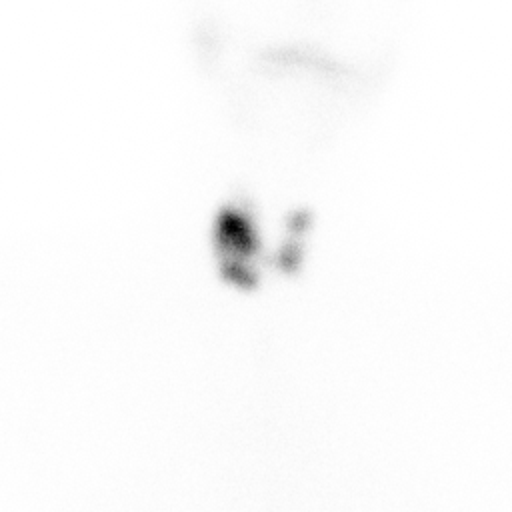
Anterior.
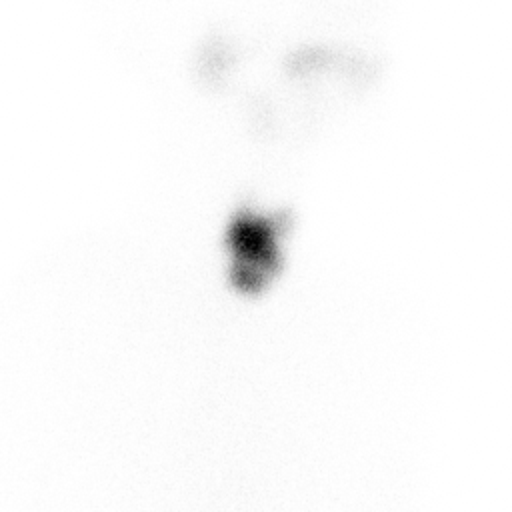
RAO.
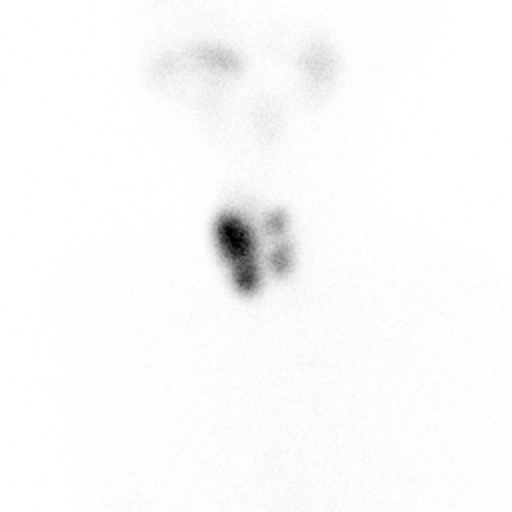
LAO.
Thyroid scan on a gamma camera (technetium-99m pertechnetate).
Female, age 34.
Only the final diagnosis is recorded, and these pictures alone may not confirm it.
Diagnosis: multinodular goiter.